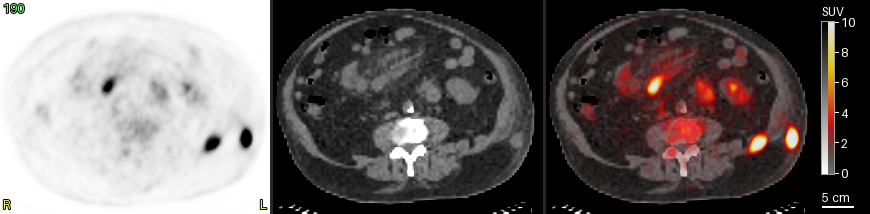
Axial 18F-FDG PET/CT slices; each shows PET in inverted grey, CT and fused PET/CT.
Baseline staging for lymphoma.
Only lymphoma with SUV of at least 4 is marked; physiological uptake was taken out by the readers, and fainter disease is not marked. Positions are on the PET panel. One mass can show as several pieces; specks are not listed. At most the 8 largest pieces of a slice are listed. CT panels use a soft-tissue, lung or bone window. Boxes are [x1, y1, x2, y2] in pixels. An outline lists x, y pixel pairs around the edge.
Slice 190, abdomen:
- On the right, box [102, 76, 117, 97], SUVmax 14.2
- On the left, box [153, 82, 158, 89], SUVmax 4.4
- On the left, box [158, 89, 166, 99], SUVmax 5.0
- On the left, box [204, 135, 222, 153], SUVmax 15.1
- On the left, box [239, 127, 252, 150], SUVmax 19.9
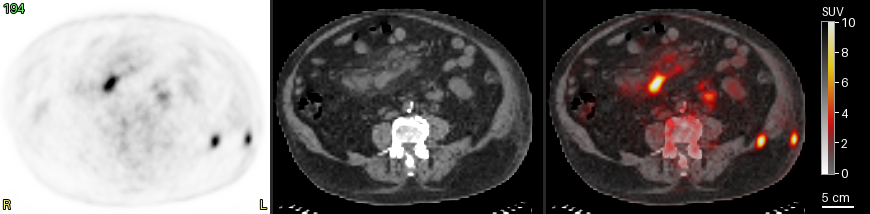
Slice 194, abdomen:
- On the right, box [102, 74, 120, 94], SUVmax 14.8
- On the left, box [158, 94, 168, 99], SUVmax 5.2
- On the left, box [211, 135, 219, 148], SUVmax 11.4
- On the left, box [245, 133, 252, 145], SUVmax 11.2
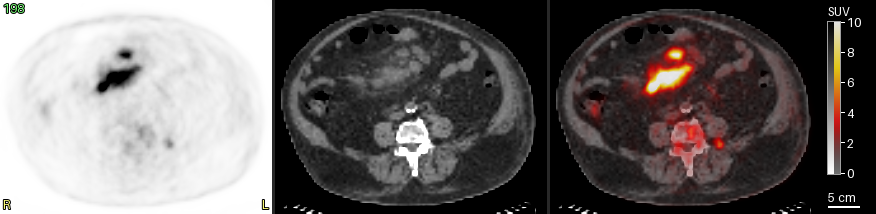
Slice 198, abdomen:
- On the right, outline [132, 64, 120, 69, 103, 71, 99, 75, 99, 83, 93, 91, 104, 94, 111, 89, 129, 87, 142, 71, 140, 64], SUVmax 16.4
- On the right, box [117, 48, 135, 61], SUVmax 11.4
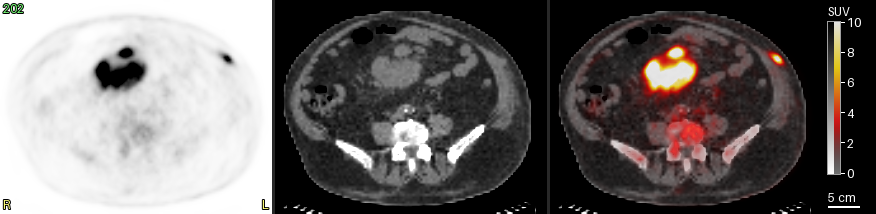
Slice 202, pelvis:
- Mainly on the right, crossing the midline, outline [125, 46, 117, 51, 119, 60, 115, 64, 109, 59, 102, 59, 94, 67, 97, 84, 103, 92, 110, 89, 113, 92, 126, 92, 136, 87, 147, 74, 145, 62, 135, 57, 135, 49], SUVmax 23.3
- On the left, box [221, 53, 234, 64], SUVmax 12.6
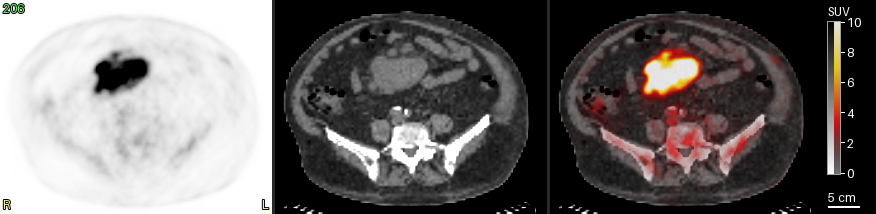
Slice 206, pelvis: tumour mainly on the right, crossing the midline, outline [112, 51, 107, 59, 102, 59, 94, 67, 97, 82, 94, 85, 94, 94, 105, 92, 114, 97, 118, 92, 136, 87, 150, 73, 150, 62, 142, 56, 122, 59, 120, 56, 122, 51], SUVmax 20.6.
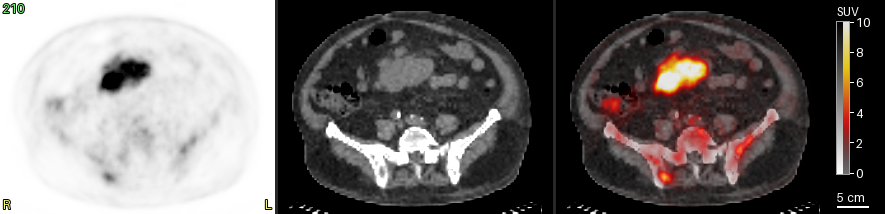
Slice 210, pelvis:
- Mainly on the right, crossing the midline, outline [115, 56, 104, 65, 102, 80, 99, 82, 100, 92, 117, 94, 123, 87, 128, 84, 134, 87, 150, 76, 150, 64, 147, 61, 122, 59], SUVmax 19.6
- On the right, box [104, 173, 115, 181], SUVmax 6.5
- In bone, on the left, box [181, 145, 186, 153], SUVmax 4.9
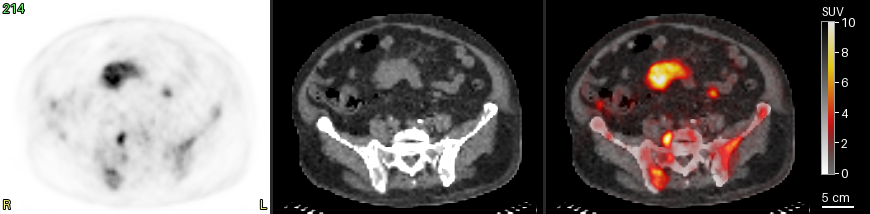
Slice 214, pelvis:
- On the right, outline [118, 61, 104, 67, 102, 81, 107, 89, 119, 89, 126, 79, 140, 76, 135, 64, 129, 61], SUVmax 11.3
- On the right, outline [105, 168, 104, 172, 110, 178, 107, 183, 116, 189, 117, 184, 113, 183, 120, 180, 117, 171, 114, 168], SUVmax 6.9
- On the right, box [117, 132, 127, 145], SUVmax 11.1
- In bone, on the left, outline [192, 138, 178, 146, 182, 153, 191, 147, 194, 141], SUVmax 5.5
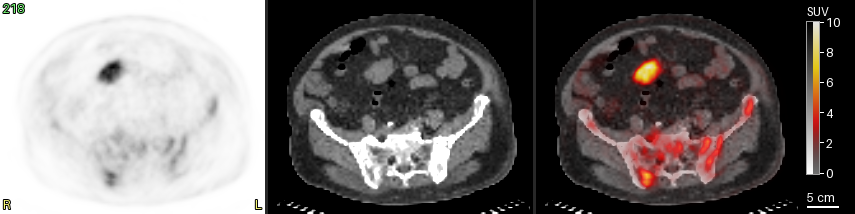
Slice 218, pelvis:
- On the right, outline [110, 61, 99, 72, 99, 80, 109, 84, 119, 79, 122, 74, 122, 64, 119, 61], SUVmax 9.8
- On the right, box [105, 171, 117, 186], SUVmax 6.5
On these slices: tumour from the abdomen to the pelvis, on both sides, SUVmax 23.3.
Histology: follicular lymphoma.